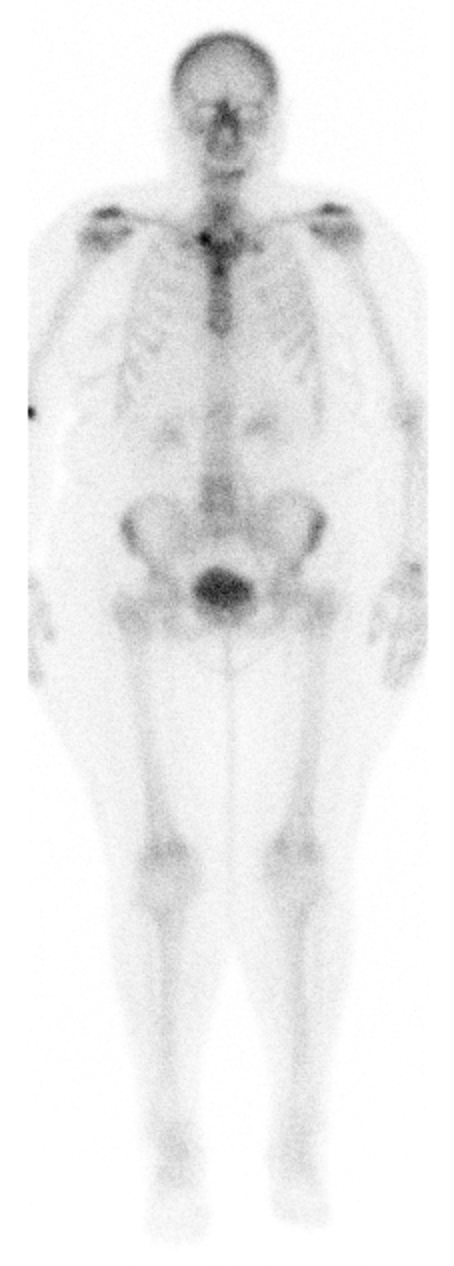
Anterior.
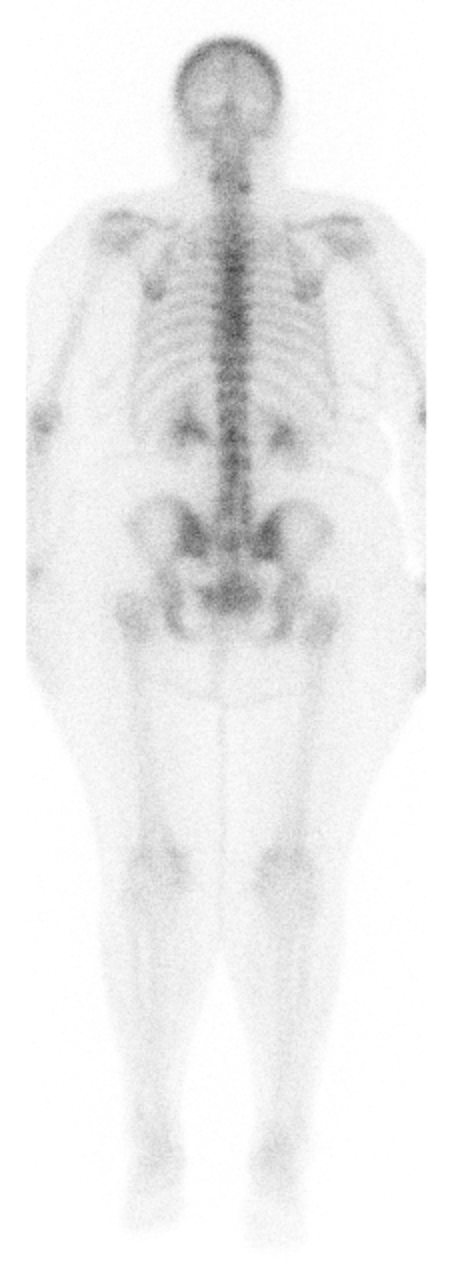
Posterior.
Bone scintigraphy of the whole body.
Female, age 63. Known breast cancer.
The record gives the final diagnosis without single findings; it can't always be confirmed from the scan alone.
Diagnosis: no bone metastases